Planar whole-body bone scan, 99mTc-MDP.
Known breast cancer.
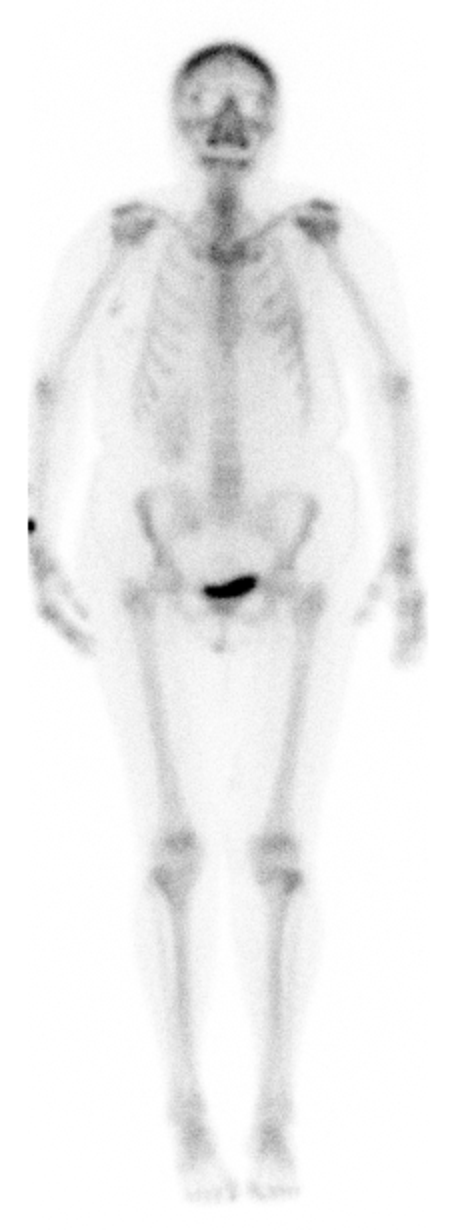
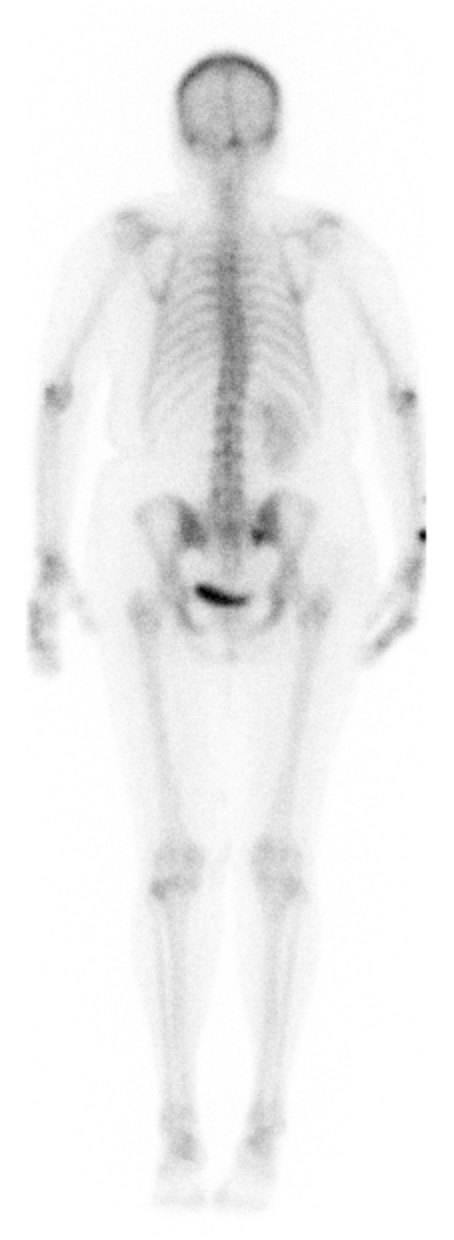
Anterior and posterior views.
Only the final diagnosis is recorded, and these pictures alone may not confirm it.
Diagnosis: no bone metastases.